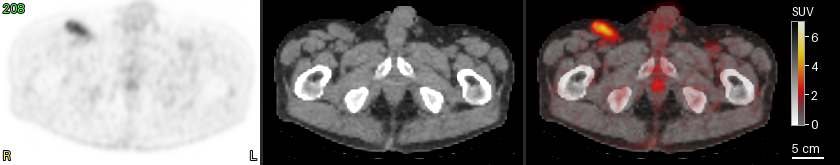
Axial 18F-FDG PET/CT slices; each shows PET in inverted grey, CT and fused PET/CT.
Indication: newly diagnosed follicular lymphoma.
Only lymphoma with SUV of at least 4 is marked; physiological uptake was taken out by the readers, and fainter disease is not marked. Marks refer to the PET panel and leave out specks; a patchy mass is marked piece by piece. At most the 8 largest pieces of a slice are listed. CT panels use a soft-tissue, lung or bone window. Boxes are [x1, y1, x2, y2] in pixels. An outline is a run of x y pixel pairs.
Slice 208, pelvis: tumour in the groin or lower iliac region, on the right, box [72, 25, 85, 35], SUVmax 4.9.
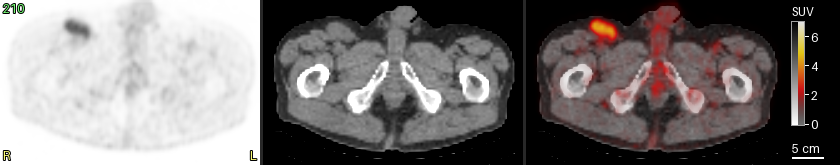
Slice 210, pelvis: tumour in the groin or lower iliac region, on the right, outline 69 21 68 30 89 35 89 34 84 27, SUVmax 4.5.
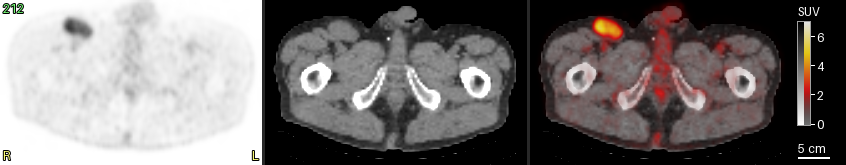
Slice 212, pelvis: tumour in the groin or lower iliac region, on the right, box [65, 20, 85, 33], SUVmax 5.4.
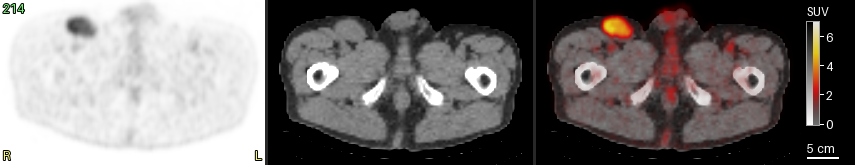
Slice 214, pelvis: tumour in the groin or lower iliac region, on the right, box [67, 20, 90, 33], SUVmax 5.3.
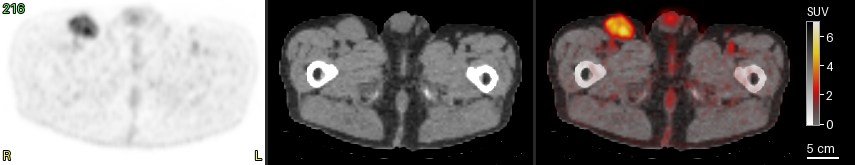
Slice 216, thighs: tumour in the groin or lower iliac region, on the right, outline 75 18 69 24 79 33 94 34 87 17 86 17 87 24 84 25 82 20, SUVmax 6.0.
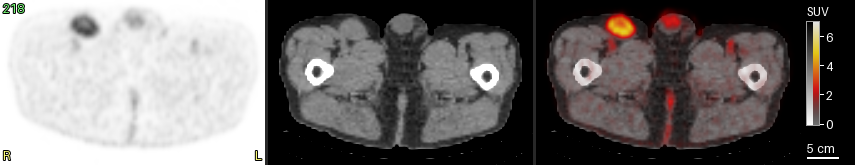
Slice 218, thighs: tumour in the groin or lower iliac region, on the right, outline 76 19 71 26 83 35 92 35 97 30 94 21 89 27 84 27, SUVmax 5.2.
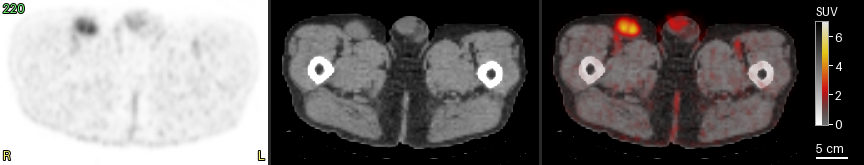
Slice 220, thighs:
- In the groin or lower iliac region, on the right, box [80, 25, 85, 30], SUVmax 4.8
- In the groin or lower iliac region, on the right, box [88, 25, 95, 33], SUVmax 4.8
These slices show tumour from the pelvis to the thighs, in the groin or lower iliac region, on the right; the highest SUV on them is 6.0.